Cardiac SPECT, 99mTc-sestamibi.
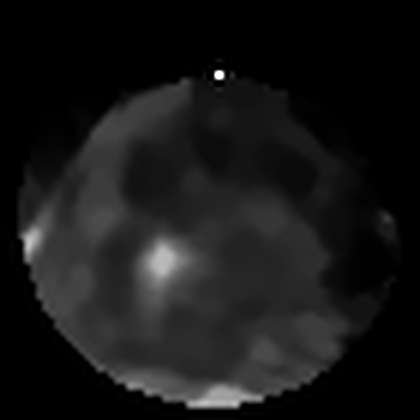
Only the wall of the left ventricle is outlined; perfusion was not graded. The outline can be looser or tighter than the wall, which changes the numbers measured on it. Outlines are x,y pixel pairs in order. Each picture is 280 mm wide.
The front of the chest is at the top and the patient's left on the right.
Transaxial slice 1 of 6, from the top down, 12 mm apart.
Wall outline [163,236,176,240,189,252,191,266,167,291,153,293,138,272,138,261,151,242].
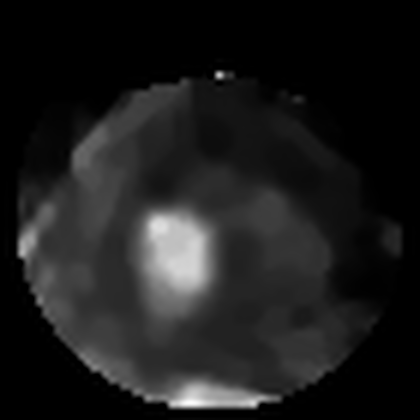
Slice 2.
Wall outline [153,210,188,210,207,223,215,237,215,272,194,299,154,299,144,284,144,273,138,266,138,231].
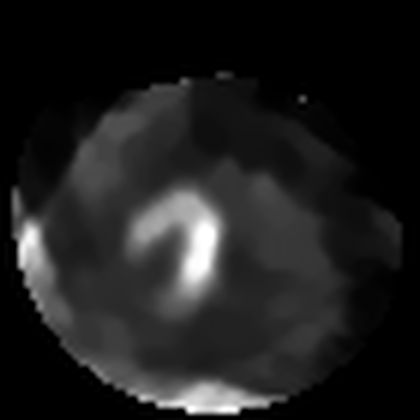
Slice 3.
Wall outline [177,186,197,188,219,210,225,229,221,237,221,266,200,299,177,299,170,292,174,284,174,255,180,248,177,234,171,233,140,251,126,242,134,216].
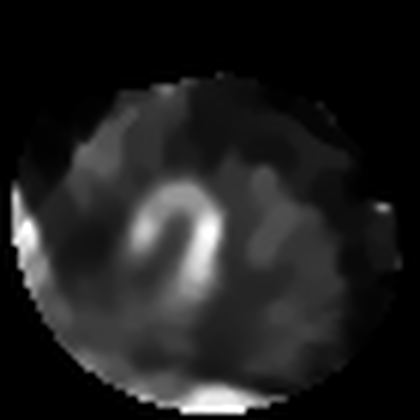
Slice 4.
Wall outline [171,180,194,180,227,213,221,266,200,299,177,299,168,290,180,260,180,249,186,242,183,210,177,209,169,216,161,236,146,251,130,251,126,247,126,231,140,204].
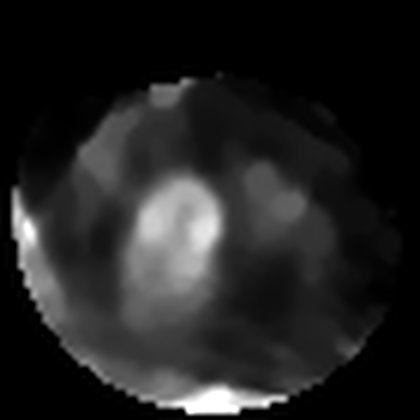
Slice 5.
Wall outline [165,180,200,180,221,201,225,232,215,249,215,266,199,299,141,299,126,284,126,243,132,236,132,213,140,198].
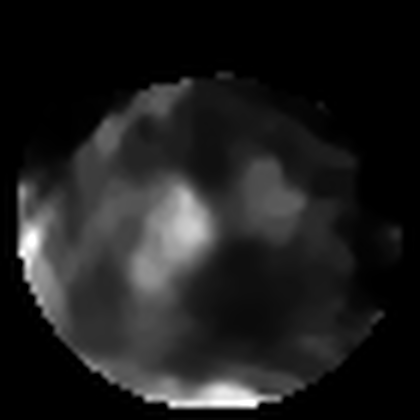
Slice 6.
Wall outline [177,180,185,182,207,204,215,219,215,236,201,257,169,282,165,292,136,293,126,272,126,261,144,236,144,213,160,197,163,188].
Volume of the experts' 3D outline of the wall: 198 mL.